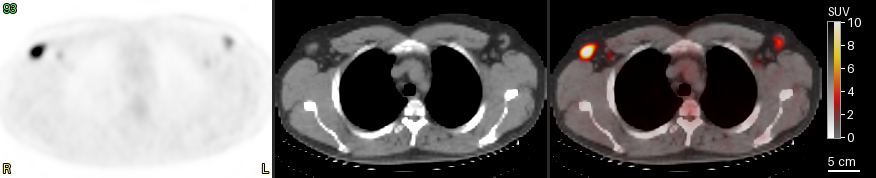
FDG PET/CT cross-sections from the top down: PET, CT and both together.
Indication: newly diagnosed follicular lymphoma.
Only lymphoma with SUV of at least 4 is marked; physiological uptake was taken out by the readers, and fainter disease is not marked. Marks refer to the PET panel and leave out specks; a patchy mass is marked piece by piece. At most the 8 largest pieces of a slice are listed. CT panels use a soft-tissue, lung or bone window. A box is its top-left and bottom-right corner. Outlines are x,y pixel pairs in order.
Slice 93, chest: tumour in the axilla, on the right, box (30, 45), (45, 60), SUVmax 16.3; in the axilla, on the left, box (227, 40), (232, 45), SUVmax 4.5.
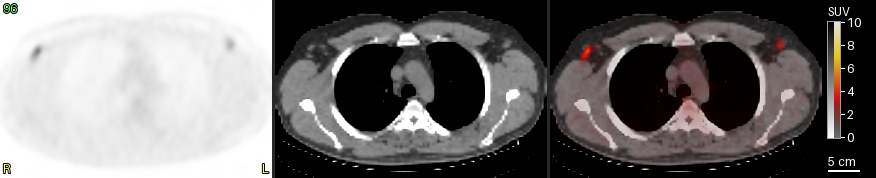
Slice 96, chest: tumour in the axilla, on the right, box (35, 48), (40, 55), SUVmax 5.1.
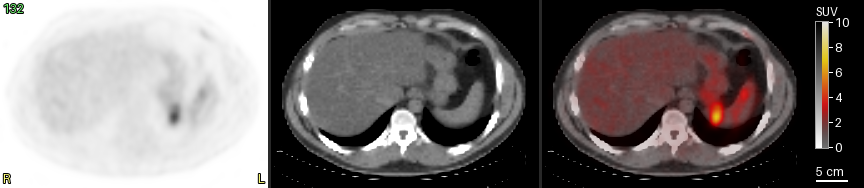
Slice 132, diaphragm: tumour on the left, box (170, 105), (180, 123), SUVmax 7.2.
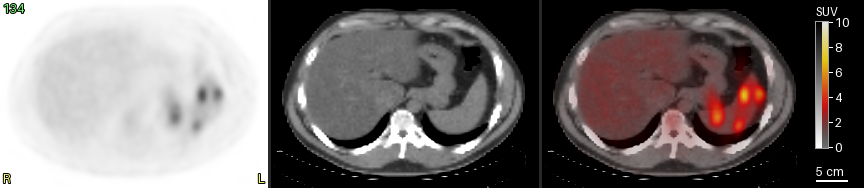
Slice 134, abdomen: tumour on the left, box (170, 105), (180, 123), SUVmax 5.3; in the spleen, box (193, 123), (200, 130), SUVmax 4.7; in the spleen, box (198, 88), (208, 103), SUVmax 6.9; in the spleen, box (213, 88), (220, 100), SUVmax 5.5.
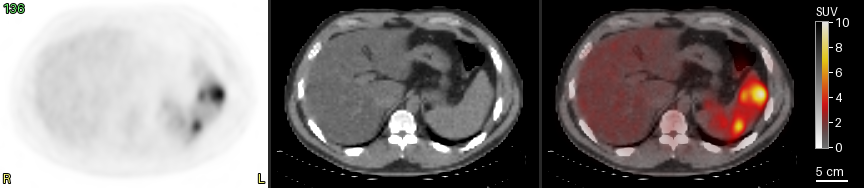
Slice 136, abdomen: tumour in the spleen, box (190, 118), (203, 135), SUVmax 7.6; in the spleen, outline [211,83,198,93,198,100,205,103,207,100,220,108,225,100,225,90,218,83], SUVmax 9.7.
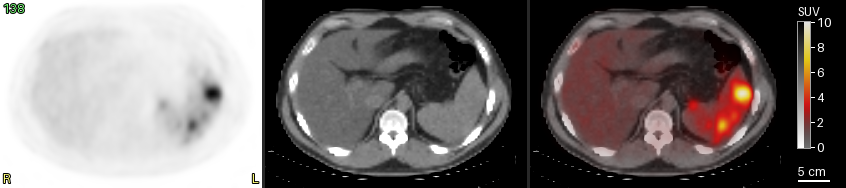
Slice 138, abdomen: tumour in the spleen, box (187, 118), (200, 133), SUVmax 6.7; in the spleen, outline [205,83,202,86,202,100,205,103,217,105,222,100,220,86], SUVmax 9.8; in the spleen, box (202, 113), (207, 120), SUVmax 4.3.
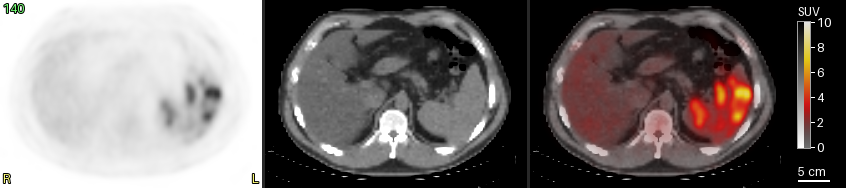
Slice 140, abdomen: tumour on the left, outline [163,103,162,107,167,114,167,125,172,125,175,111,167,103], SUVmax 5.0; in the spleen, box (187, 85), (197, 105), SUVmax 6.5; in the spleen, outline [199,80,205,90,205,96,202,98,202,122,209,123,216,109,209,108,208,104,219,103,222,91,216,85,206,85,204,80], SUVmax 8.1.
These slices show tumour from the chest to the abdomen, mostly in the spleen, on both sides; the highest SUV on them is 16.3.